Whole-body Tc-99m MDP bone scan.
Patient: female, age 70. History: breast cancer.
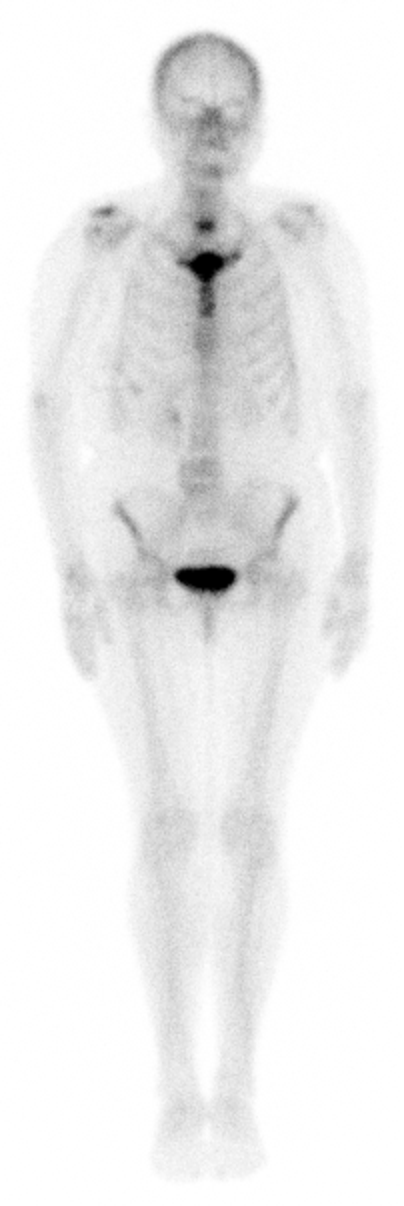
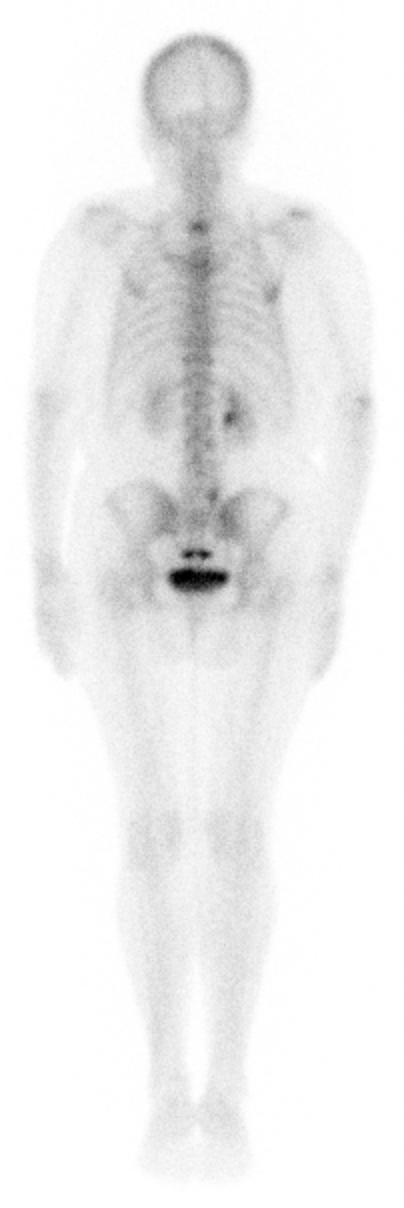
Anterior and posterior views.
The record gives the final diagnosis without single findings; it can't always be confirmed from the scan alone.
Nuclear physician's diagnosis: bone metastases.